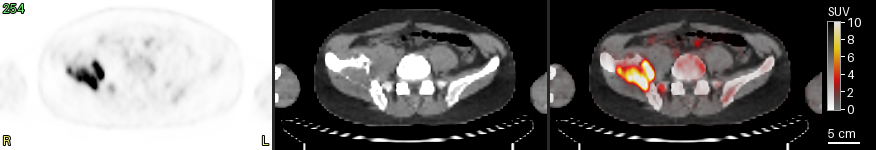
FDG PET/CT cross-sections from the top down: PET, CT and both together.
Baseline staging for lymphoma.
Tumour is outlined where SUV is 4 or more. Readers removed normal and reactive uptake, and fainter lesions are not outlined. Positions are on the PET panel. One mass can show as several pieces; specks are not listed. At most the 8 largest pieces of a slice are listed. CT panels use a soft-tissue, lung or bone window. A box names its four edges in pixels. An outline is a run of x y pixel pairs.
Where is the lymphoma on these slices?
Slice 254, pelvis: tumour on the right, outline 92 61 93 71 82 66 75 71 69 66 66 73 96 91 99 89 99 83 104 79 104 69 99 61, SUVmax 17.8.
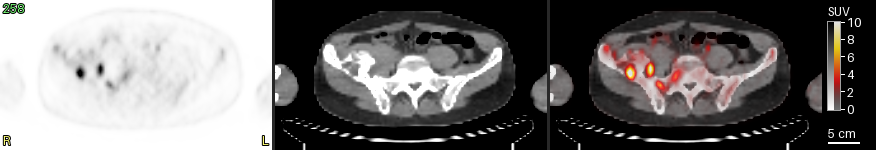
Slice 258, pelvis: tumour on the right, box left=76, top=66, right=84, bottom=79, SUVmax 13.6; on the right, box left=97, top=64, right=104, bottom=76, SUVmax 11.2; in bone, on the right, box left=107, top=82, right=112, bottom=86, SUVmax 6.0.
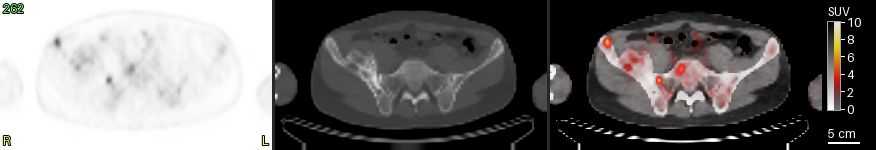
Slice 262, pelvis: tumour in bone, on the right, box left=56, top=38, right=61, bottom=46, SUVmax 6.9; in bone, on the right, box left=107, top=79, right=112, bottom=84, SUVmax 5.9.
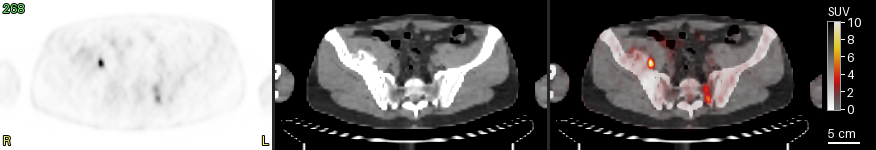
Slice 268, pelvis: tumour on the right, box left=99, top=59, right=104, bottom=66, SUVmax 12.7; on the left, box left=155, top=97, right=160, bottom=102, SUVmax 5.5.
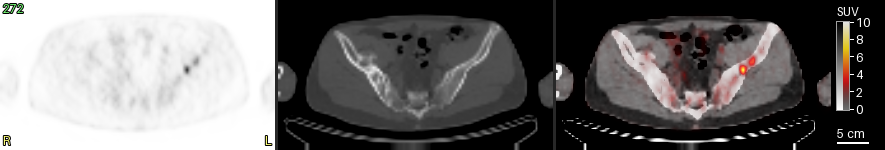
Slice 272, pelvis: tumour in bone, on the left, box left=184, top=66, right=188, bottom=74, SUVmax 8.6; in bone, on the left, box left=194, top=59, right=199, bottom=64, SUVmax 4.3.
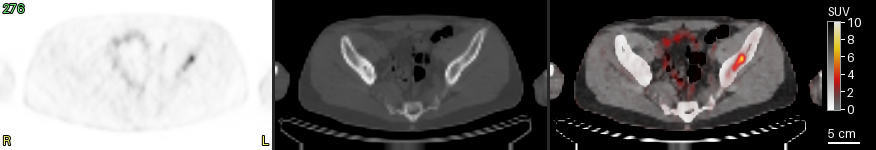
Slice 276, pelvis: tumour in bone, on the left, box left=188, top=56, right=193, bottom=64, SUVmax 7.1.
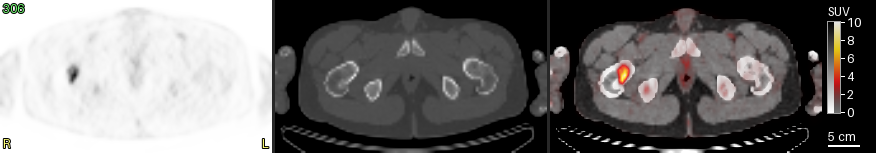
Slice 306, pelvis: tumour in bone, on the right, box left=69, top=66, right=79, bottom=84, SUVmax 9.5.
On these slices: tumour at the level of the pelvis, partly in bone, on both sides, SUVmax 17.8.
Histology: DLBCL (diffuse large B-cell lymphoma).